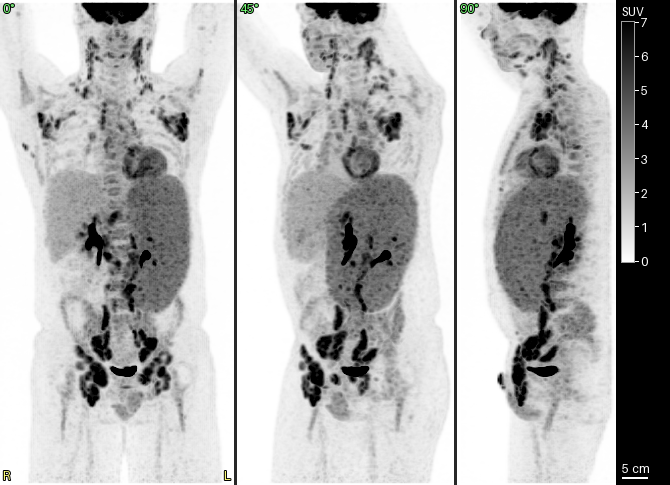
FDG PET, maximum-intensity projections from the front and turned by the angles shown, black at SUV 7.
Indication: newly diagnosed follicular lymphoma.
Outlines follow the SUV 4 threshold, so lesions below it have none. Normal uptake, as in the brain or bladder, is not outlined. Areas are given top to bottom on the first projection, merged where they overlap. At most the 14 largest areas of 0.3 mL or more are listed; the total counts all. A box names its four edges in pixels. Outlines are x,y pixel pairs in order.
1. Box left=130, top=38, right=142, bottom=68: at the level of the neck, on the left, 8.9 mL, SUVmax 7.3.
2. Outline [104,102,102,104,104,108,102,110,102,122,100,123,102,126,100,129,102,130,106,129,104,126,106,124,106,116,104,114,108,105]: in the mediastinum, on the right, 3.5 mL, SUVmax 7.2.
3. Outline [161,110,159,120,163,121,163,124,169,132,172,132,173,135,178,137,179,141,185,141,187,139,187,124,189,119,185,116,185,113,179,114,181,117,180,118,172,115,167,118,163,116,165,111]: in the axilla, on the left, 23 mL, SUVmax 9.2.
4. Outline [38,112,37,117,39,119,39,126,43,130,43,138,49,139,51,138,49,135,51,131,49,128,51,123,46,123,45,114]: in the axilla, on the right, 7.1 mL, SUVmax 9.3.
5. Outline [146,178,144,182,152,180,154,184,152,186,160,192,156,192,158,196,170,198,164,204,162,200,158,200,158,206,154,208,158,210,156,216,160,220,158,234,164,238,168,228,170,230,168,234,176,238,172,240,178,246,176,250,182,250,176,254,170,254,162,258,164,262,168,262,168,264,160,270,164,276,160,276,148,288,158,286,158,294,152,296,144,306,134,306,134,312,130,312,126,304,128,300,122,296,120,288,114,288,116,290,110,290,112,286,120,286,124,278,122,270,128,262,128,256,124,250,130,246,128,234,134,232,132,234,138,246,142,236,138,228,132,228,134,226,128,222,136,218,134,216,138,210,130,210,126,200,128,192]: from the diaphragm to the pelvis, on the left, 182 mL, SUVmax 12.1.
6. Outline [116,210,104,218,108,223,108,225,104,227,105,230,110,231,108,228,109,227,113,227,117,221,122,220,124,215,120,212,122,210]: at the level of the abdomen, near the midline, 8.6 mL, SUVmax 8.3.
7. Outline [104,305,102,306,104,309,104,315,102,317,102,326,100,327,105,332,92,336,92,342,90,344,103,362,112,358,112,350,108,347,110,345,110,330,107,329,110,327,110,311,108,306]: at the level of the pelvis, on the right, 44 mL, SUVmax 12.2.
8. Outline [139,328,137,332,134,329,132,334,134,336,134,345,140,349,138,359,144,363,157,349,159,339,154,336,149,337]: at the level of the pelvis, on the left, 31 mL, SUVmax 10.3.
9. Outline [79,345,75,347,77,355,90,366,90,370,79,379,79,389,83,397,87,399,87,403,93,407,100,400,100,389,98,388,108,385,108,374,102,363,95,361]: in the groin or lower iliac region, on the right, 45 mL, SUVmax 10.5.
10. Outline [161,351,158,357,155,357,142,370,144,382,150,383,151,376,155,373,155,367,159,367,157,376,163,379,165,383,162,388,160,388,161,381,155,383,155,394,158,396,162,390,169,390,169,382,171,381,165,366,160,365,163,363,161,357,164,354,167,355,166,365,171,363,173,356,169,351]: in the groin or lower iliac region, on the left, 23 mL, SUVmax 9.0.
Total metabolic tumour volume (TMTV) 376 mL; SUVmax 12.2. Single readers measured 253 mL to 456 mL. Diffuse uptake in the spleen. Readers differed on counting it; the agreed volume includes the parts with SUV 4 or more. Disease on both sides of the diaphragm.